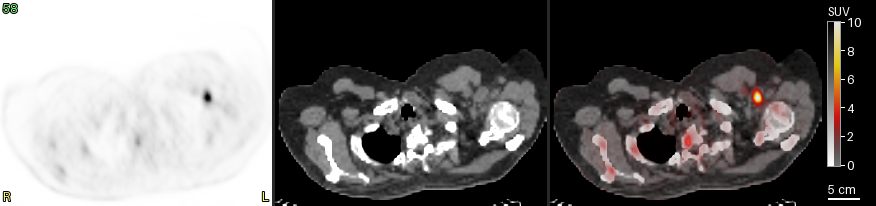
FDG PET/CT cross-sections from the top down: PET, CT and both together.
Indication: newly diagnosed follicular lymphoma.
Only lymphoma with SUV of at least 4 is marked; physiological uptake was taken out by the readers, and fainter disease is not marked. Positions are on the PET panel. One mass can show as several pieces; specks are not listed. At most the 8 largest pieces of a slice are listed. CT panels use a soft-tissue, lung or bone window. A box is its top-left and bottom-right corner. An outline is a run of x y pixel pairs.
Slice 58, lower neck and thoracic inlet: tumour in the axilla, on the left, box (203, 92), (211, 104), SUVmax 12.6.
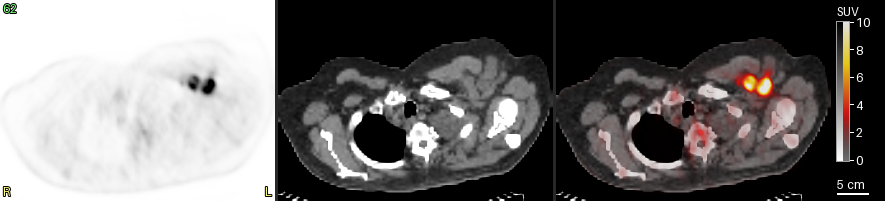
Slice 62, chest: tumour on the left, outline 189 76 186 84 192 92 200 89 201 93 208 97 214 93 216 82 211 77 202 81 198 76, SUVmax 14.7.
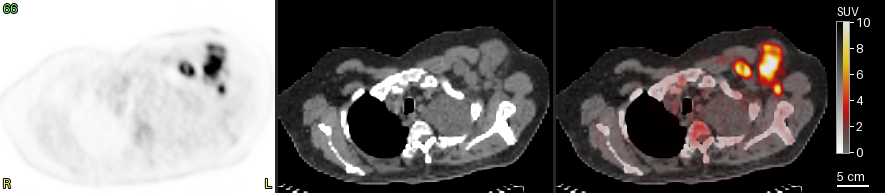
Slice 66, chest:
- On the left, box (178, 61), (196, 79), SUVmax 11.4
- In the axilla, on the left, outline 210 43 206 47 209 52 206 54 204 64 204 78 216 81 224 68 224 49, SUVmax 13.2
- In the axilla, on the left, box (216, 84), (226, 94), SUVmax 9.7
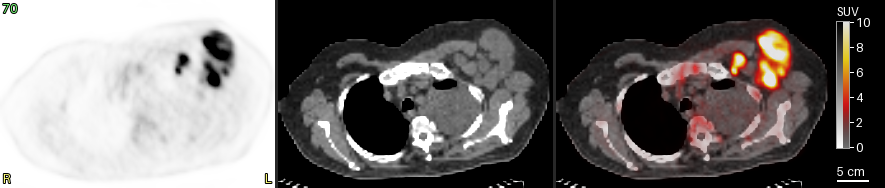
Slice 70, chest:
- On the left, outline 179 53 176 73 180 77 181 70 191 63 191 59 185 53, SUVmax 12.5
- In the axilla, on the left, outline 210 30 201 36 209 57 204 61 204 77 201 81 212 89 218 89 222 85 222 77 229 76 229 70 234 66 234 44 226 33, SUVmax 18.9
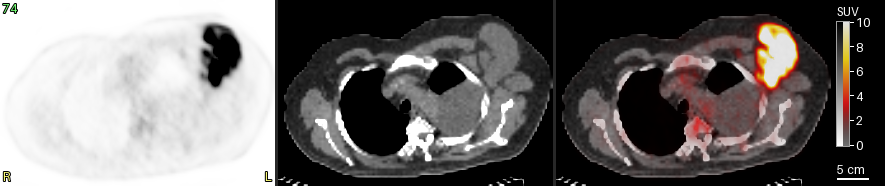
Slice 74, chest: tumour in the axilla, on the left, outline 209 23 204 26 201 35 209 47 201 49 201 63 206 73 205 74 202 70 202 71 201 78 211 85 212 89 219 89 239 66 242 60 242 47 231 28 218 23, SUVmax 23.9.
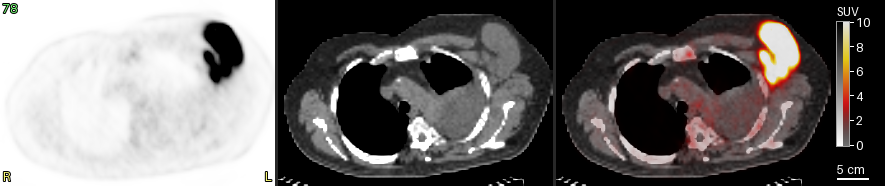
Slice 78, chest: tumour in the axilla, on the left, outline 210 20 204 23 201 35 211 46 204 49 204 63 209 70 206 72 211 83 217 87 231 79 244 64 244 51 237 34 226 23, SUVmax 20.5.
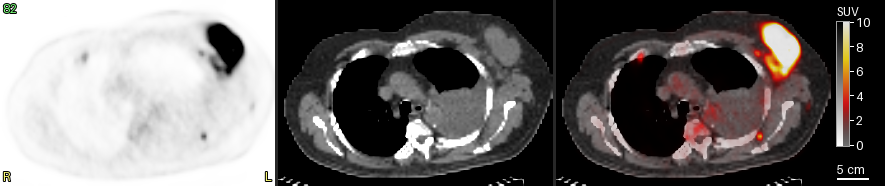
Slice 82, chest:
- On the left, box (199, 51), (204, 56), SUVmax 4.9
- In the axilla, on the left, outline 209 23 206 26 206 40 216 52 216 55 209 56 209 63 219 78 224 79 226 76 234 74 244 58 244 44 242 39 224 23, SUVmax 19.4
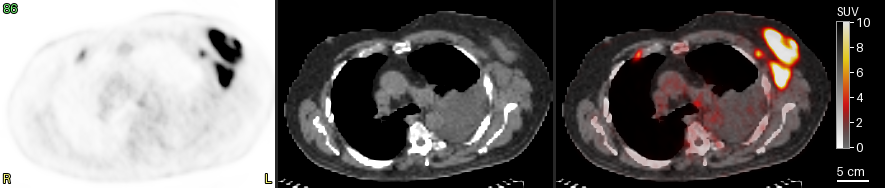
Slice 86, chest:
- On the left, box (199, 51), (206, 58), SUVmax 8.1
- In the axilla, on the left, outline 209 28 206 35 214 50 224 60 222 64 214 61 216 75 222 89 229 89 234 78 234 68 242 60 242 44 236 38 228 38 226 33 216 28, SUVmax 23.1
These slices show tumour from the thoracic inlet to the chest, mostly in the axilla, on the left; the highest SUV on them is 23.9.